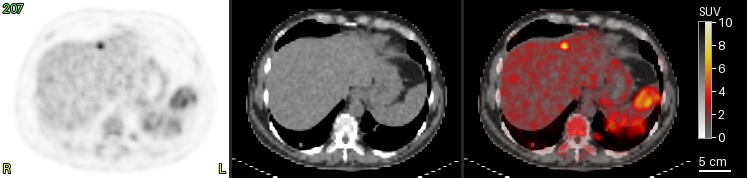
FDG PET/CT cross-sections from the top down: PET, CT and both together.
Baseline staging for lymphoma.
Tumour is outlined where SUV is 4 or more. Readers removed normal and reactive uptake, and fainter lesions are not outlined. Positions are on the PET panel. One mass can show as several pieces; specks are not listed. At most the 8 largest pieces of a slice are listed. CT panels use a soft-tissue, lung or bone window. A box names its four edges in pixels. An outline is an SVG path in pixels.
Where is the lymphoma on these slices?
Slice 207, diaphragm: tumour on the right, box left=97, top=41, right=104, bottom=51, SUVmax 9.7; on the left, box left=145, top=122, right=153, bottom=130, SUVmax 5.0; in the spleen, box left=170, top=89, right=196, bottom=109, SUVmax 6.8; in the spleen, box left=171, top=122, right=181, bottom=130, SUVmax 4.5.
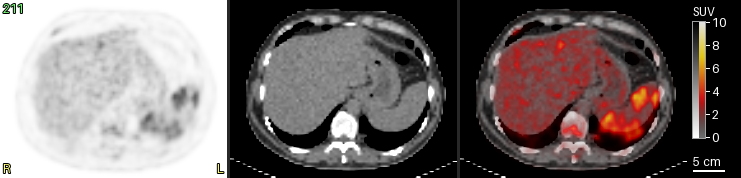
Slice 211, diaphragm: tumour on the right, box left=99, top=43, right=105, bottom=48, SUVmax 4.9; on the left, outline M148 112L140 123L144 130L148 129L150 122H153V112Z, SUVmax 6.5; on the left, box left=151, top=127, right=158, bottom=132, SUVmax 5.1; in the spleen, outline M174 122L164 130L169 141L170 140L172 130H175L177 135L181 134L179 123Z, SUVmax 4.9; in the spleen, box left=171, top=89, right=186, bottom=109, SUVmax 6.6; in the spleen, box left=191, top=92, right=199, bottom=107, SUVmax 6.4.
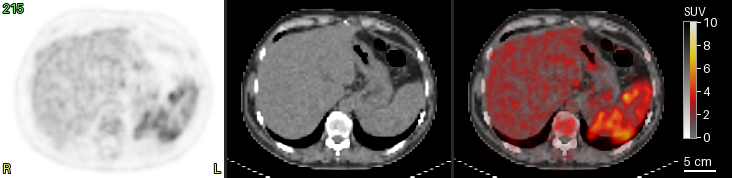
Slice 215, diaphragm: tumour in the spleen, outline M162 109L150 123L148 118L150 112H146L140 126L135 132H142L151 127L158 131V137L161 140H175L181 131L177 127L170 130L160 123L162 120L165 122L168 119Z, SUVmax 6.7; in the spleen, outline M179 88L177 93L173 92L167 95L173 105L187 92Z, SUVmax 7.0.
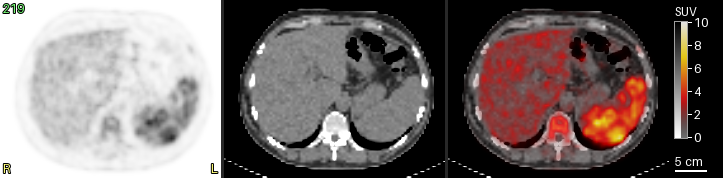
Slice 219, abdomen: tumour in the spleen, outline M186 99L183 113L176 112L173 115L177 125L164 127L163 126L170 115L164 109H158L151 117H149L147 116L150 114L149 107L140 117L142 126L137 128V134L146 135L148 140H152L147 134L154 130L161 145L175 142L178 137V126L185 127L193 114V106L196 100L190 102Z, SUVmax 8.4; in the spleen, box left=178, top=79, right=196, bottom=97, SUVmax 6.0.
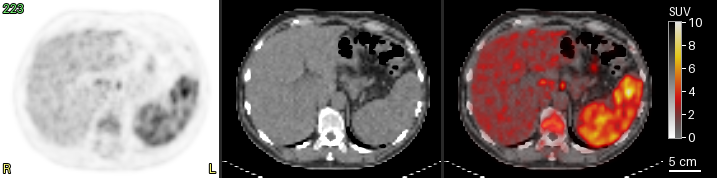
Slice 223, abdomen: tumour in the spleen, outline M150 104L154 110L160 104V110L168 114L174 110H178L176 118L166 120L162 124L168 126V128L176 136L170 142L154 146L148 144L136 132V128L144 124L140 120V110Z, SUVmax 6.9; in the spleen, outline M182 76L176 82V88L171 89V101L174 107L180 99L185 102L189 95L191 101H196L199 82L190 81Z, SUVmax 9.6; in the spleen, outline M184 107L183 118L178 120L179 131L183 129L191 114L188 107Z, SUVmax 5.7.
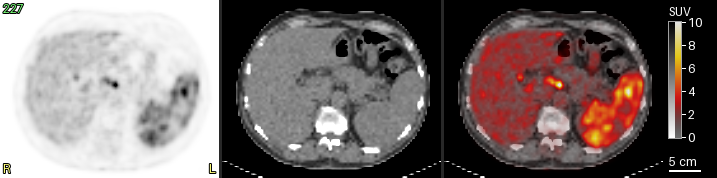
Slice 227, abdomen: tumour near the midline, outline M105 76L102 81L105 84L113 89L120 86Z, SUVmax 13.8; in the spleen, outline M179 76L176 85L171 89L170 107L164 109L157 107L151 102L140 115L141 125L149 122L151 125L158 126L156 130L152 127L140 133L143 142L150 147H155L159 143L166 144L160 136L168 125H159L158 123L165 117L171 116V108L178 104V98L188 99V91L192 84L194 86V94L199 93L198 79H185Z, SUVmax 10.8; in the spleen, box left=181, top=115, right=188, bottom=125, SUVmax 5.1; in the spleen, box left=189, top=102, right=194, bottom=107, SUVmax 4.4.
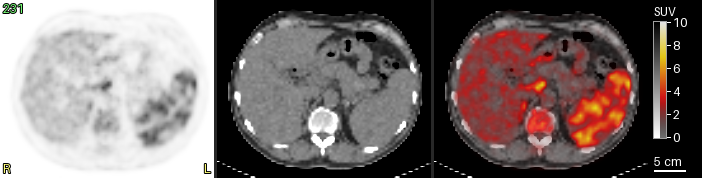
Slice 231, abdomen: tumour on the right, box left=92, top=86, right=97, bottom=89, SUVmax 4.1; near the midline, box left=99, top=81, right=112, bottom=92, SUVmax 7.3; in the spleen, outline M164 94L166 100L164 102L162 99L156 102L148 100V110L138 117L141 125L150 122V116L154 112L168 117V106L169 104L172 107L176 100Z, SUVmax 7.4; in the spleen, outline M179 109L173 115L172 122H164L159 127L141 132L140 137L143 142L146 145H157L160 142L158 136L166 127L170 130L177 122L185 125L191 112Z, SUVmax 6.9; in the spleen, outline M183 71L176 74V81L181 83V94H186V88L189 84L196 91V79L193 76H187Z, SUVmax 7.2.
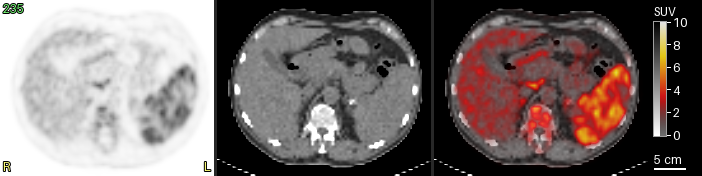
Slice 235, abdomen: tumour near the midline, box left=94, top=79, right=109, bottom=89, SUVmax 6.3; on the left, box left=143, top=117, right=150, bottom=122, SUVmax 4.7; in the spleen, box left=143, top=128, right=163, bottom=143, SUVmax 6.5; in the spleen, outline M182 66L174 77L168 80V85L161 89L157 99L151 94L145 100L154 112L157 107L160 108L158 113L160 121L164 128L169 130L183 125L191 114L183 100L176 105L172 117L168 116L166 106L167 102H173L171 91L177 82L182 79L185 83V82L186 76L188 74L191 84H196L194 72L188 66Z, SUVmax 7.9.
These slices show tumour from the diaphragm to the abdomen, mostly in the spleen, on both sides; the highest SUV on them is 13.8.
Histology: Hodgkin lymphoma.